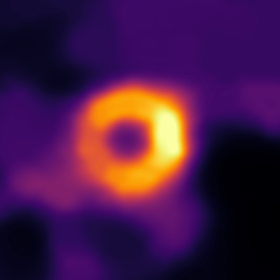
Myocardial perfusion SPECT with Tc-99m sestamibi.
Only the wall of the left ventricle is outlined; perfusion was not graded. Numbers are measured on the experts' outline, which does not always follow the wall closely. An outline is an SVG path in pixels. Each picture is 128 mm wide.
On short-axis slices the anterior wall is at the top and the septum on the left; the apex points right on the vertical and up on the horizontal long axis.
Apical short-axis slice.
Wall outline M130 76L175 83L196 101L195 160L187 180L163 201H103L71 171L66 156L73 105Z; cavity M126 130L138 135V144L132 148L118 143Z.
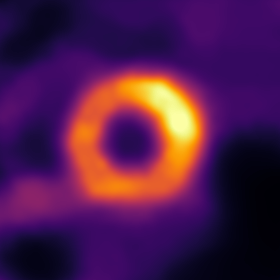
Short axis, mid-ventricle.
Wall outline M120 69H172L202 91L207 106L212 144L196 185L176 203L160 204L145 213L122 212L112 204L78 203L69 184L62 131L71 102L87 79L106 77Z; cavity M127 118L145 128L149 142V155L138 167L122 166L107 145L110 132Z.
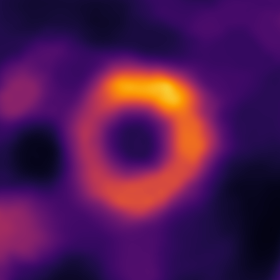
Short axis, basal third.
Wall outline M113 62L155 63L164 71L185 72L208 94L219 134L218 149L210 168L190 194L160 215L132 220L110 215L80 190L69 121L102 67Z; cavity M131 110H138L163 132L156 155L144 170L122 169L105 145L109 123Z.
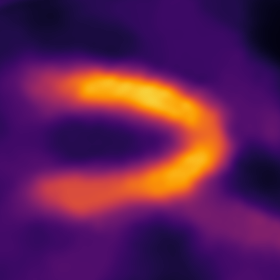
Vertical long-axis slice.
Wall outline M83 63L97 67L117 64L127 69L144 66L202 87L227 107L234 146L225 167L203 192L100 221L47 215L32 203L27 186L34 176L66 167L79 171L135 167L157 160L174 143L168 132L120 118H107L83 109L58 112L42 107L23 89L27 78Z.
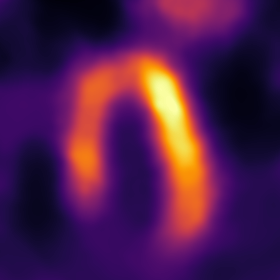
Horizontal long-axis slice.
Wall outline M145 42L161 45L188 83L191 101L205 127L218 180L214 221L178 248L170 245L158 227L163 192L160 167L149 148L150 138L143 125L145 114L134 98H126L108 115L106 150L111 160V183L98 205L85 209L72 195L68 158L59 143L61 126L67 117V88L74 72L96 55L129 52Z.
Volume of the experts' 3D outline of the wall: 230 mL.